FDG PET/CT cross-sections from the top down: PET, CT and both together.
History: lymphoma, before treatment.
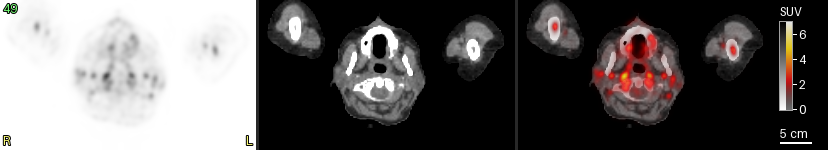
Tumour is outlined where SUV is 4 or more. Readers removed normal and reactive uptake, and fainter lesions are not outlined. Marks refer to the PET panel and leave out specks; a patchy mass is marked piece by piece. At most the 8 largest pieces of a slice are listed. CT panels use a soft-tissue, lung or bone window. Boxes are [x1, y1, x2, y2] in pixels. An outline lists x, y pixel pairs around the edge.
{"slice": 49, "level": "neck", "tumour": [{"place": "on the right", "box": [104, 74, 109, 79], "suv_max": 5.3}]}
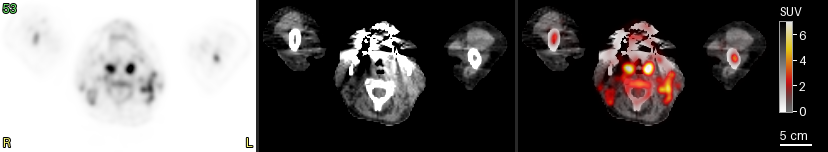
{"slice": 53, "level": "neck", "tumour": [{"place": "on the right", "box": [106, 65, 116, 73], "suv_max": 7.5}, {"place": "on the left", "box": [142, 82, 152, 92], "suv_max": 5.6}]}
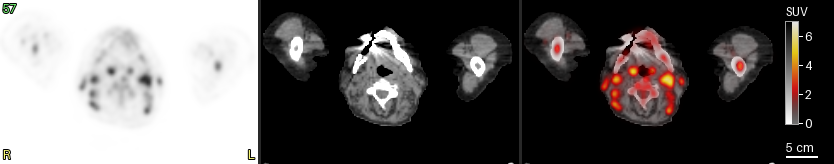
{"slice": 57, "level": "neck", "tumour": [{"place": "on the right", "box": [109, 68, 114, 73], "suv_max": 5.3}, {"place": "on the left", "box": [140, 75, 150, 85], "suv_max": 5.9}]}
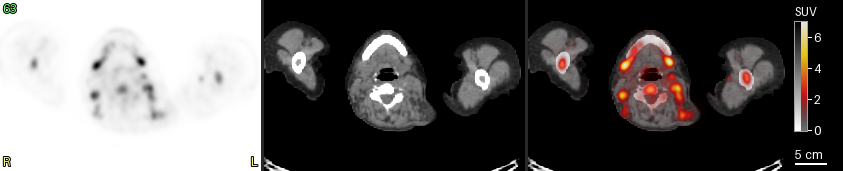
{"slice": 63, "level": "neck", "tumour": [{"place": "on the left", "box": [145, 85, 152, 91], "suv_max": 5.2}]}
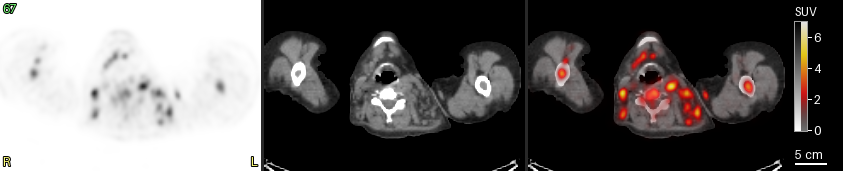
{"slice": 67, "level": "neck", "tumour": [{"place": "on the left", "box": [140, 84, 147, 89], "suv_max": 6.0}]}
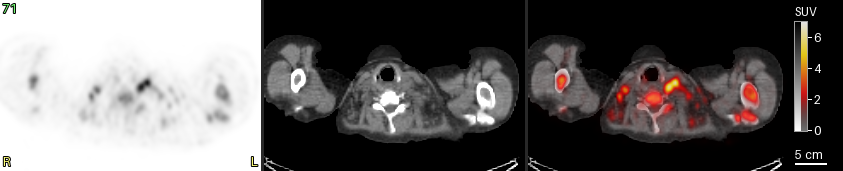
{"slice": 71, "level": "lower neck and thoracic inlet", "tumour": [{"place": "on the left", "box": [138, 80, 150, 91], "suv_max": 6.4}]}
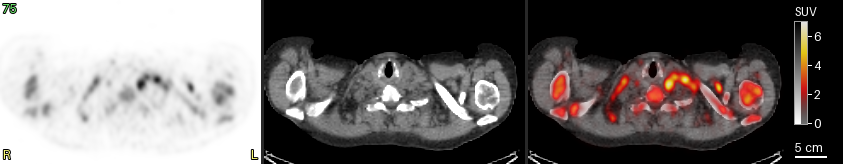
{"slice": 75, "level": "lower neck and thoracic inlet", "tumour": [{"place": "on the left", "box": [138, 75, 148, 89], "suv_max": 6.4}, {"place": "on the left", "box": [154, 77, 160, 84], "suv_max": 6.3}]}
On these slices: tumour from the neck to the thoracic inlet, on both sides, SUVmax 7.5.
Histology: follicular lymphoma.